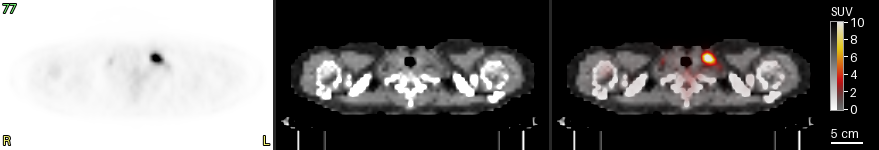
Axial 18F-FDG PET/CT slices; each shows PET in inverted grey, CT and fused PET/CT.
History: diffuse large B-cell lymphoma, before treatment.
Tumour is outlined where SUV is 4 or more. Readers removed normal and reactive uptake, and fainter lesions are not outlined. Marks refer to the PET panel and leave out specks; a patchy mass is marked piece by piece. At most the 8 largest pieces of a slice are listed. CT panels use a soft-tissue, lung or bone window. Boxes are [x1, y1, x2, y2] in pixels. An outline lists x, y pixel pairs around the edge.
Slice 77, lower neck and thoracic inlet: tumour on the left, box [150, 51, 164, 65], SUVmax 14.0.
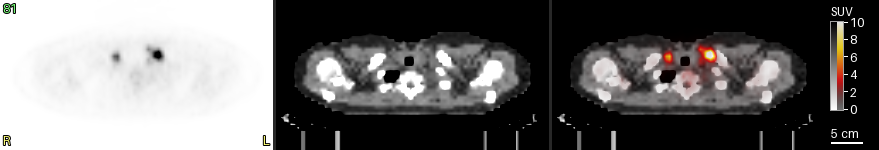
Slice 81, lower neck and thoracic inlet:
- On the right, box [113, 55, 119, 61], SUVmax 7.1
- On the left, box [147, 48, 164, 61], SUVmax 13.6
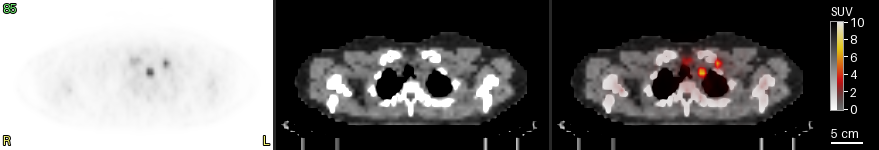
Slice 85, lower neck and thoracic inlet: tumour on the left, box [147, 68, 154, 75], SUVmax 6.8.
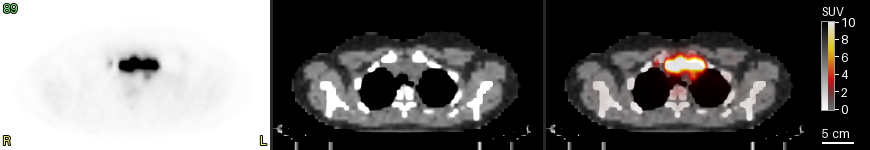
Slice 89, chest: tumour in the mediastinum, near the midline, outline [131, 55, 120, 59, 121, 72, 133, 75, 142, 72, 149, 80, 152, 72, 162, 67, 150, 55, 141, 58], SUVmax 23.5.
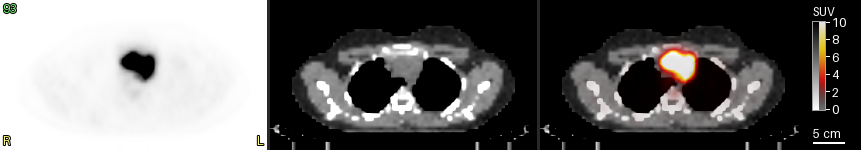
Slice 93, chest: tumour in the mediastinum, near the midline, outline [128, 51, 120, 59, 120, 68, 132, 72, 133, 77, 141, 82, 153, 79, 157, 59, 150, 52, 142, 55, 139, 51], SUVmax 27.0.
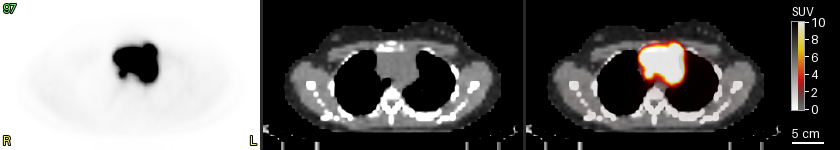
Slice 97, chest: tumour in the mediastinum, mainly on the left, crossing the midline, outline [145, 41, 141, 45, 117, 48, 113, 52, 113, 64, 121, 79, 131, 75, 137, 82, 149, 86, 157, 82, 157, 74, 162, 71, 157, 66, 157, 49], SUVmax 31.5.
These slices show tumour from the thoracic inlet to the chest, mostly in the mediastinum, on both sides; the highest SUV on them is 31.5.